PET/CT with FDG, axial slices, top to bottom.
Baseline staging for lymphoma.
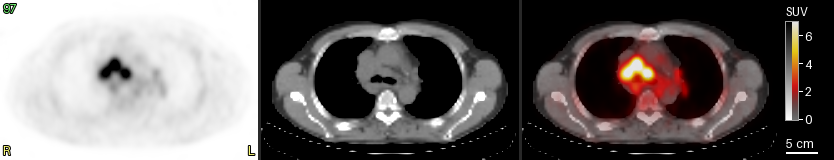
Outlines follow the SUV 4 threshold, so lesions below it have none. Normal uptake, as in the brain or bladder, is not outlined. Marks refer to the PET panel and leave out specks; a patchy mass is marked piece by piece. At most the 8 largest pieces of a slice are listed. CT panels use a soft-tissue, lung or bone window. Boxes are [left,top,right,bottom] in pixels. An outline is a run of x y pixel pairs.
Slice 97, chest: tumour in the mediastinum, on the right, outline 111 57 104 67 100 68 98 75 100 79 110 80 114 73 117 73 121 80 130 80 133 73 130 68 124 67 118 58, SUVmax 9.9.
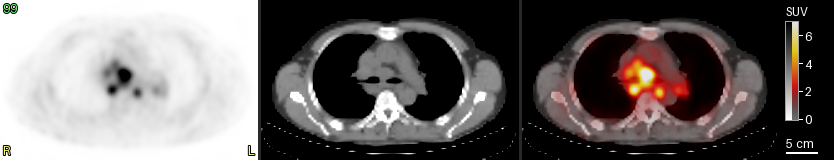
Slice 99, chest: tumour on the right, box [105,70,110,75], SUVmax 4.3; in the mediastinum, on the right, outline 114 62 113 70 118 81 114 85 108 85 108 92 111 95 118 92 119 88 130 85 133 79 133 73 128 68 121 67, SUVmax 9.8; in the mediastinum, on the left, box [133,88,140,98], SUVmax 5.7.
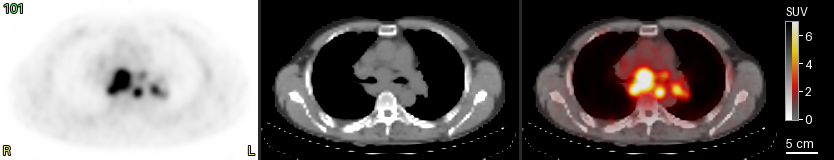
Slice 101, chest: tumour in the mediastinum, near the midline, outline 122 67 115 71 113 81 108 85 108 95 124 93 133 87 133 76, SUVmax 10.1; in the mediastinum, on the left, box [133,87,143,98], SUVmax 7.5; on the left, box [150,85,160,95], SUVmax 6.0.
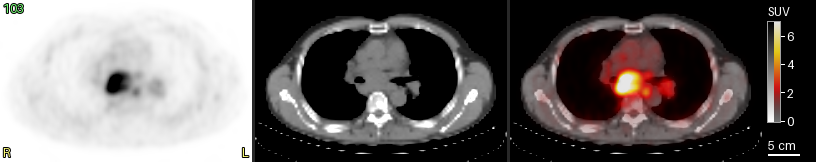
Slice 103, chest: tumour in the mediastinum, near the midline, outline 113 72 105 85 105 92 108 95 116 95 129 90 130 86 127 83 130 76 126 72, SUVmax 12.5.
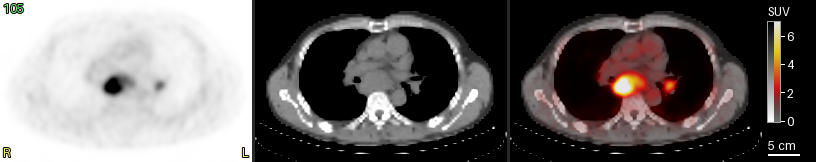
Slice 105, chest: tumour in the mediastinum, on the right, outline 113 75 101 89 108 95 119 95 125 89 127 78, SUVmax 10.4.
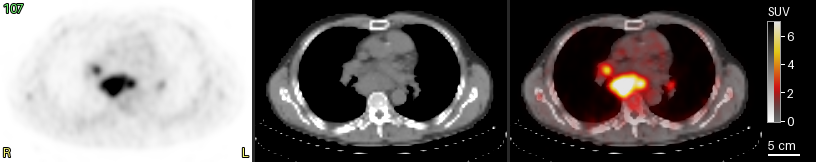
Slice 107, chest: tumour on the right, box [95,67,100,75], SUVmax 5.4; in the mediastinum, mainly on the right, crossing the midline, outline 113 75 100 83 100 89 110 97 117 97 124 90 131 90 135 86 135 81 127 75, SUVmax 11.8.
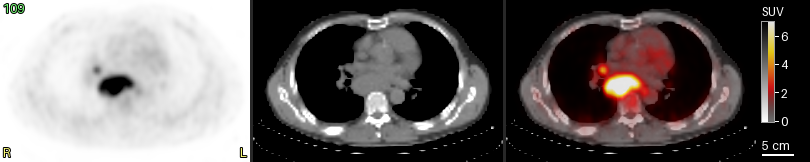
Slice 109, chest: tumour on the right, box [95,67,100,72], SUVmax 4.5; in the mediastinum, mainly on the right, crossing the midline, outline 110 75 98 87 103 95 117 97 136 84 127 75, SUVmax 13.6.
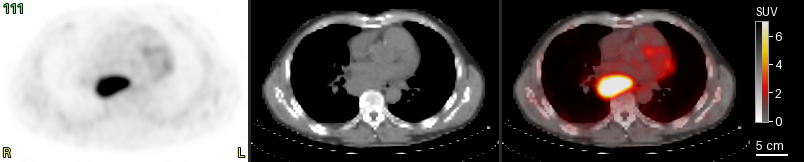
Slice 111, chest: tumour in the mediastinum, mainly on the right, crossing the midline, outline 111 75 101 77 95 85 95 91 101 97 112 97 117 92 130 87 130 80 127 77, SUVmax 11.4.
On these slices: tumour at the level of the chest, in the mediastinum, on both sides, SUVmax 13.6.
Histology: Hodgkin lymphoma.